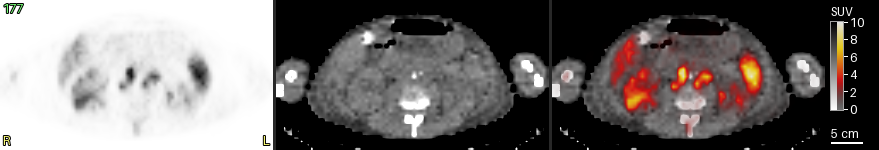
FDG PET/CT cross-sections from the top down: PET, CT and both together.
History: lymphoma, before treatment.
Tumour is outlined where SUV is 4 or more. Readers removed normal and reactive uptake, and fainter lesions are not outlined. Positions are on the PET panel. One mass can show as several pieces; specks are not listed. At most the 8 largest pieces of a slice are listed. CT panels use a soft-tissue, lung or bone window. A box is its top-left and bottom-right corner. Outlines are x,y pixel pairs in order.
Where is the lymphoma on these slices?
Slice 177, abdomen: tumour on the right, box (120, 85), (126, 89), SUVmax 6.4; near the midline, box (126, 68), (137, 82), SUVmax 9.4; on the left, outline [151,72,143,80,144,89,145,89,148,82,156,82,161,77], SUVmax 7.3.
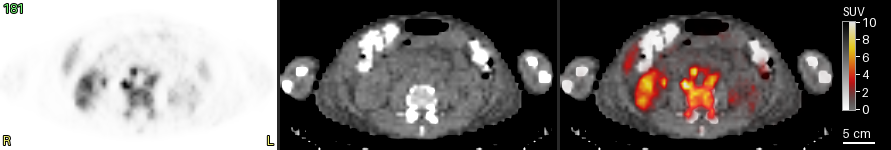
Slice 181, abdomen: tumour on the right, outline [123,79,120,85,128,95,133,91,133,82], SUVmax 10.5; near the midline, box (130, 68), (137, 78), SUVmax 8.9; on the left, box (144, 75), (157, 89), SUVmax 7.0.
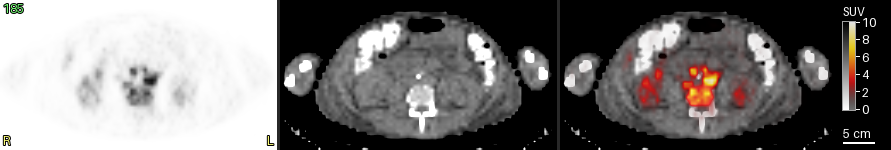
Slice 185, abdomen: tumour on the right, box (123, 82), (133, 89), SUVmax 5.1; near the midline, box (130, 68), (137, 75), SUVmax 7.2; on the left, box (144, 68), (157, 88), SUVmax 9.5.
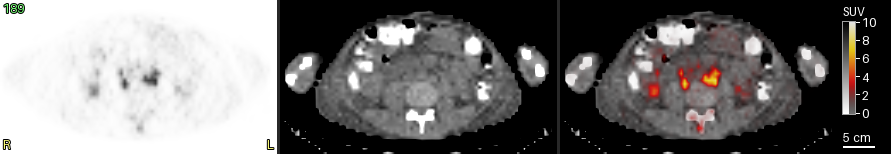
Slice 189, abdomen: tumour on the right, box (123, 79), (130, 89), SUVmax 8.0; on the left, outline [155,68,148,79,144,76,144,82,149,86,157,85,161,73], SUVmax 8.1.
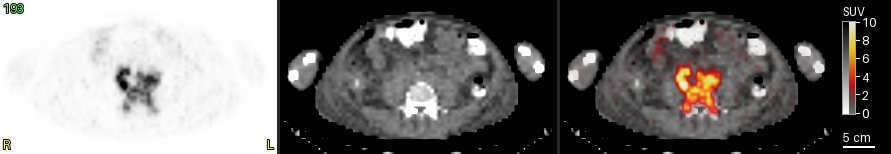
Slice 193, abdomen: tumour on the right, box (116, 68), (130, 92), SUVmax 13.1; on the left, box (137, 72), (161, 89), SUVmax 9.0.
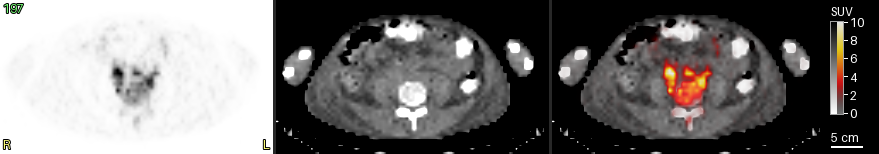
Slice 197, abdomen: tumour on the right, box (113, 65), (123, 92), SUVmax 10.7; on the left, outline [133,68,134,75,143,76,144,82,153,82,156,75,161,75,161,74,151,72,144,75], SUVmax 8.4.
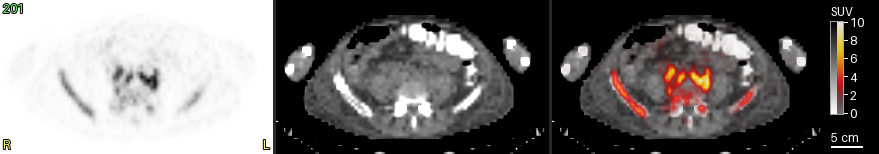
Slice 201, pelvis: tumour on the right, outline [117,64,113,82,119,82,123,73], SUVmax 7.3; on the right, box (116, 89), (119, 96), SUVmax 5.7; near the midline, box (126, 72), (133, 85), SUVmax 8.0; on the left, outline [155,68,148,78,143,72,136,72,140,81,151,89,157,88], SUVmax 10.2.
On these slices: tumour from the abdomen to the pelvis, on both sides, SUVmax 13.1.
Histology: diffuse large B-cell lymphoma.